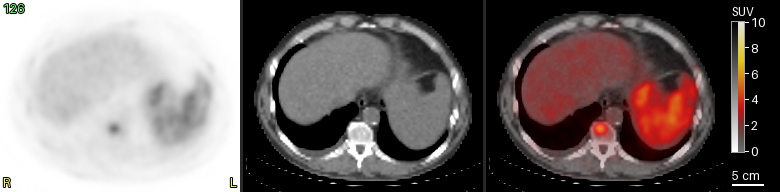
PET/CT with FDG, axial slices, top to bottom.
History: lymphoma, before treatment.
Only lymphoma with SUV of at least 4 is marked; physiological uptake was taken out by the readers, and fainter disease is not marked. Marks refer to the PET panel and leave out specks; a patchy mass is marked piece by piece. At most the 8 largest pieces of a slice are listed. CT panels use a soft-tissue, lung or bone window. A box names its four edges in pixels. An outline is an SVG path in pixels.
Slice 126, diaphragm: tumour in bone, near the midline, box left=110, top=125, right=118, bottom=132, SUVmax 5.4; on the left, box left=150, top=85, right=163, bottom=107, SUVmax 5.0; on the left, box left=155, top=117, right=165, bottom=132, SUVmax 4.3; in the spleen, outline M188 95L182 103V111L178 115H174L172 112L167 116L168 125H174L176 122L183 130L195 127L193 116L195 114V95Z, SUVmax 5.3.
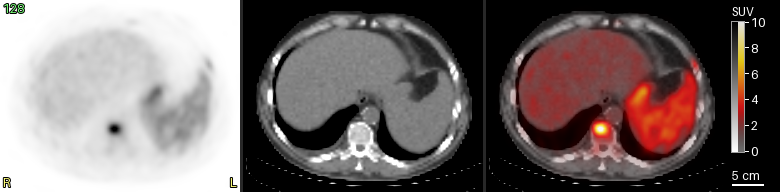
Slice 128, diaphragm: tumour in bone, near the midline, box left=107, top=122, right=123, bottom=135, SUVmax 11.4; on the left, box left=145, top=87, right=163, bottom=107, SUVmax 6.0; in the spleen, outline M174 110L155 118L158 132H162L169 122L179 116Z, SUVmax 4.7; in the spleen, box left=175, top=127, right=190, bottom=140, SUVmax 4.8; in the spleen, outline M188 100L185 103L187 109L185 113L178 120L181 125L185 124L192 112L198 117L205 114L204 107H196Z, SUVmax 4.3; in the spleen, box left=190, top=117, right=195, bottom=125, SUVmax 4.3.
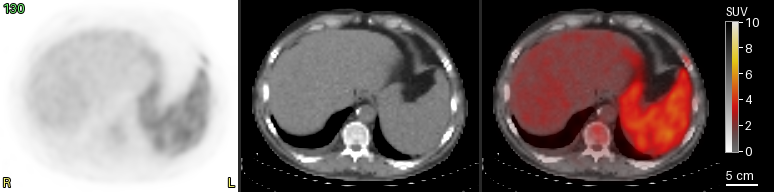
Slice 130, abdomen: tumour in the spleen, outline M196 87L185 101L183 112L188 116V121L185 124L180 117L176 120L173 118L175 110H168L164 117L158 120L145 121L146 127L158 131L155 144L158 147L163 146L160 134L167 122L175 128L173 142L184 144L190 142L193 137L195 130L190 128V124L194 120L198 121V127H203L205 124L203 113L198 108L200 105L195 103L197 97H203V90Z, SUVmax 5.2; on the left, box left=148, top=87, right=155, bottom=97, SUVmax 4.4; on the left, box left=200, top=72, right=203, bottom=77, SUVmax 4.2.
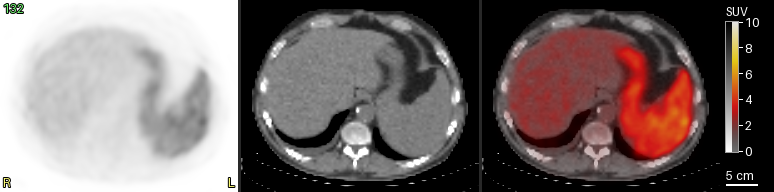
Slice 132, abdomen: tumour on the left, box left=143, top=117, right=150, bottom=125, SUVmax 4.1; in the spleen, outline M201 75L193 91L188 95L186 102L188 106L185 108L183 116L177 117L169 112L160 123V131L164 135L170 132L175 133V139L180 143L176 152H182L185 149L187 140L198 142L203 137L208 124V118L205 115V100L200 99V94L205 90V75Z, SUVmax 5.7.
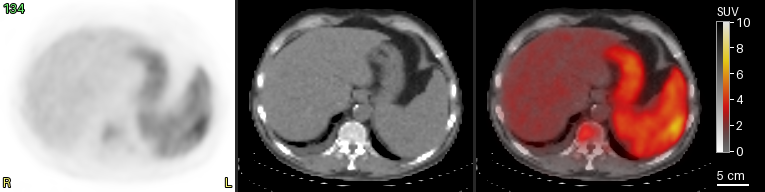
Slice 134, abdomen: tumour in the spleen, outline M201 72L200 76L190 85V101L181 117H171L159 125L147 115L140 118L145 132L160 136L162 142L160 149L164 152L173 138L174 130L182 131L177 142L180 145L184 142L190 144L194 140L200 142L208 128L210 115L203 106V88L208 86V81Z, SUVmax 6.8.
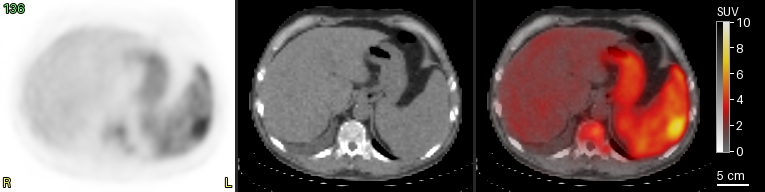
Slice 136, abdomen: tumour on the left, box left=145, top=120, right=153, bottom=130, SUVmax 4.3; in the spleen, outline M198 67L197 74L200 76L202 89L205 91L201 92L197 85H193L190 88V103L187 109L176 120H170L167 123L161 135L159 132L155 133L161 155L180 152L189 142H200L210 129L208 93L210 86L207 72Z, SUVmax 7.8.
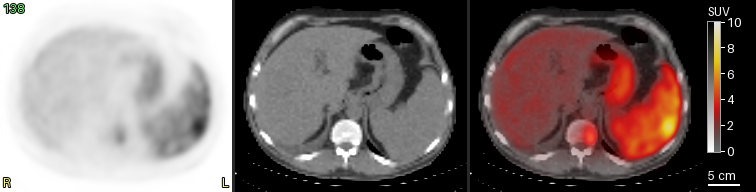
Slice 138, abdomen: tumour in the spleen, outline M200 75L202 88L196 90L190 87L185 108L178 115H170V123L162 128V133L158 137H155L158 155H166L167 149L173 142L177 147L173 155L184 152L191 142H197L205 134L210 121V91L205 78Z, SUVmax 8.3.
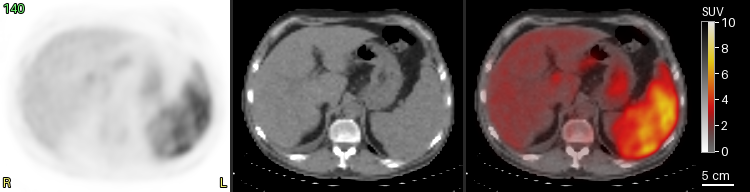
Slice 140, abdomen: tumour in the spleen, outline M188 85L185 88V103L181 107L163 110L160 116L163 121L166 118L170 121V128L157 146L159 155L165 154V146L171 143L172 148L167 153L168 157H177L190 152L193 143L210 124V95L199 90L195 85Z, SUVmax 7.1.
On these slices: tumour from the diaphragm to the abdomen, mostly in the spleen, SUVmax 11.4.
Histology: diffuse large B-cell lymphoma.